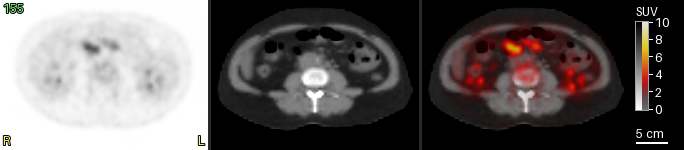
Axial 18F-FDG PET/CT slices; each shows PET in inverted grey, CT and fused PET/CT.
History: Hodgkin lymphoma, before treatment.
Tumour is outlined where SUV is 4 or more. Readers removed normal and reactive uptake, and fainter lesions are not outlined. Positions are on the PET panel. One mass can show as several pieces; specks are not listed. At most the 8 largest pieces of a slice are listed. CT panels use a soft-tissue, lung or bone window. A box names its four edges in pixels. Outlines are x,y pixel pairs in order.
Slice 155, abdomen: tumour on the right, outline [84,42,83,47,91,55,100,52,97,45], SUVmax 6.8; on the left, box left=110, top=43, right=118, bottom=50, SUVmax 4.9.
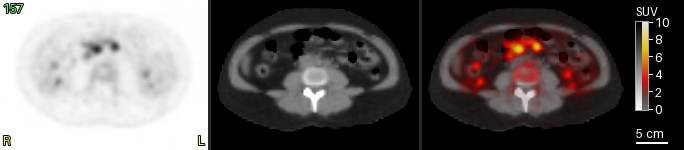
Slice 157, abdomen: tumour on the right, box left=85, top=42, right=103, bottom=58, SUVmax 8.6; on the left, outline [105,40,113,52,121,50,117,42], SUVmax 7.8.
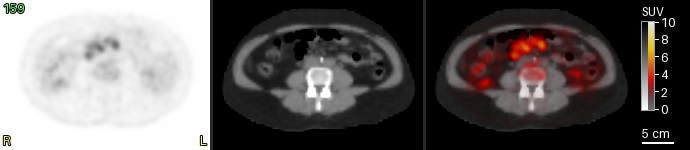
Slice 159, abdomen: tumour on the right, box left=85, top=52, right=93, bottom=58, SUVmax 5.2; on the right, box left=90, top=42, right=105, bottom=52, SUVmax 6.0; on the left, box left=105, top=40, right=120, bottom=50, SUVmax 5.7.
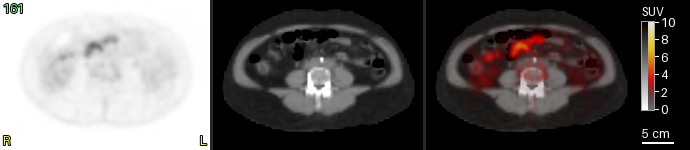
Slice 161, abdomen: tumour on the right, outline [91,42,87,46,85,56,86,56,96,49,104,50,104,49,99,42], SUVmax 5.9.
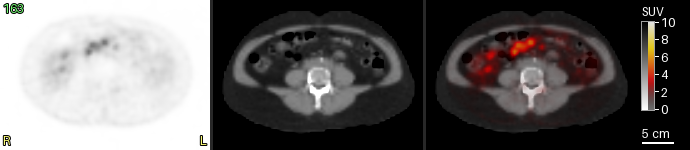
Slice 163, abdomen: tumour on the right, outline [103,40,99,44,96,42,91,42,90,46,84,52,88,56,94,50,97,50,101,45,108,44,107,40], SUVmax 5.6.
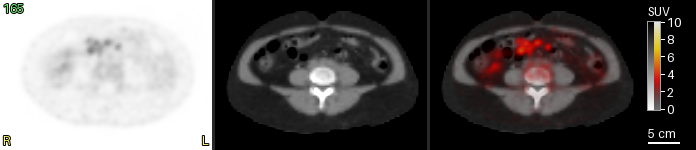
Slice 165, abdomen: tumour on the right, box left=87, top=48, right=95, bottom=53, SUVmax 5.0; near the midline, box left=105, top=40, right=110, bottom=45, SUVmax 4.3.
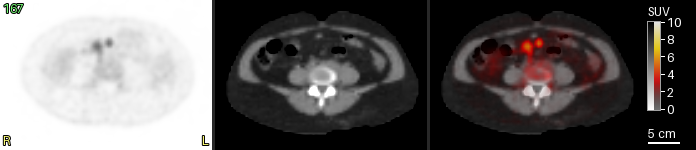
Slice 167, abdomen: tumour on the right, box left=92, top=43, right=102, bottom=53, SUVmax 5.6; near the midline, box left=107, top=40, right=112, bottom=45, SUVmax 5.5.
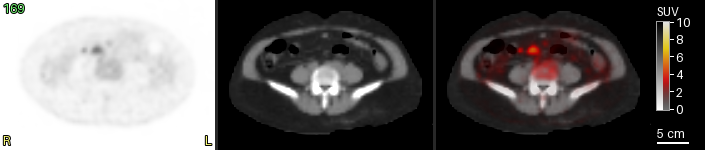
Slice 169, pelvis: tumour on the right, box left=92, top=48, right=100, bottom=53, SUVmax 5.2.
These slices show tumour from the abdomen to the pelvis, on both sides; the highest SUV on them is 8.6.